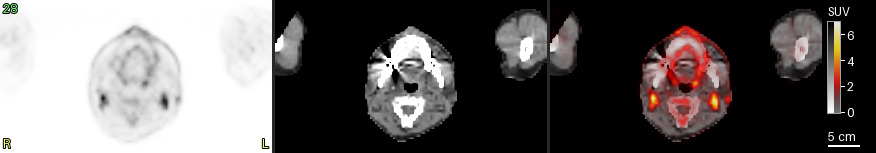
PET/CT with FDG, axial slices, top to bottom.
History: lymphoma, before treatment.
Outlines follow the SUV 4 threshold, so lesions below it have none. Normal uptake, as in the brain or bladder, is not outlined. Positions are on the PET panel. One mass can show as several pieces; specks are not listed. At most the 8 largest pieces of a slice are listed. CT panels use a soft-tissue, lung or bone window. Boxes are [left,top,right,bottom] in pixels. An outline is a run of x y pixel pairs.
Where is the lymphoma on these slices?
Slice 28, neck: tumour on the left, box [163,95,168,107], SUVmax 6.6.
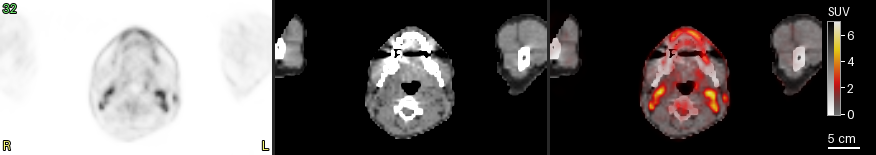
Slice 32, neck: tumour on the left, box [155,91,168,112], SUVmax 6.0.
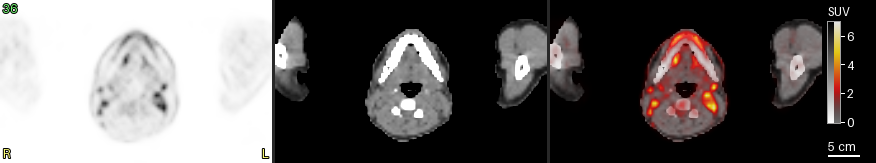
Slice 36, neck: tumour on the left, box [158,102,165,112], SUVmax 6.5.
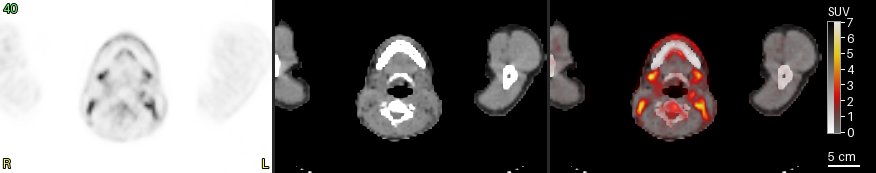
Slice 40, neck: tumour on the left, box [145,102,155,114], SUVmax 5.6.
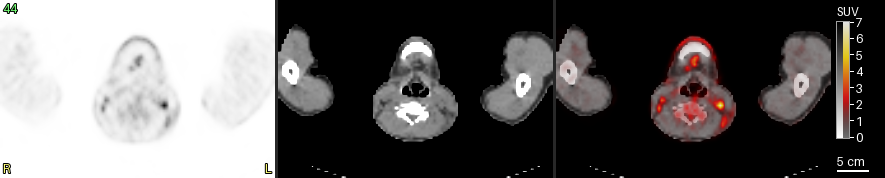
Slice 44, neck: tumour on the left, box [160,102,168,109], SUVmax 6.8.
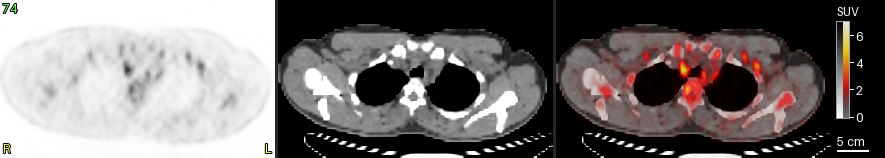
Slice 74, chest: tumour in the mediastinum, on the right, box [125,64,130,74], SUVmax 5.7.
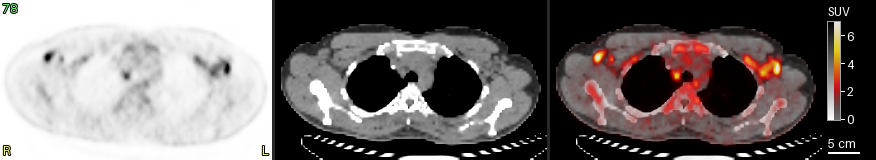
Slice 78, chest: tumour in the axilla, on the right, box [43,53,53,61], SUVmax 8.4; in the mediastinum, on the right, box [125,74,130,79], SUVmax 5.5; in the axilla, on the left, box [211,69,216,76], SUVmax 4.9; in the axilla, on the left, box [224,61,229,74], SUVmax 8.4.
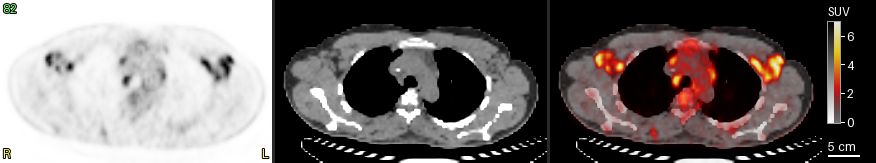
Slice 82, chest: tumour in the axilla, on the right, box [46,53,53,66], SUVmax 7.1; in the mediastinum, on the right, box [125,76,130,84], SUVmax 6.7; in the axilla, on the left, outline 201 59 201 63 212 74 216 75 216 81 221 79 206 59, SUVmax 7.4; in the axilla, on the left, outline 227 56 219 61 224 76 229 76 231 66 229 65 234 63 231 56, SUVmax 8.5.
These slices show tumour from the neck to the chest, mostly in the axilla and the mediastinum, on both sides; the highest SUV on them is 8.5.
Histology: follicular lymphoma.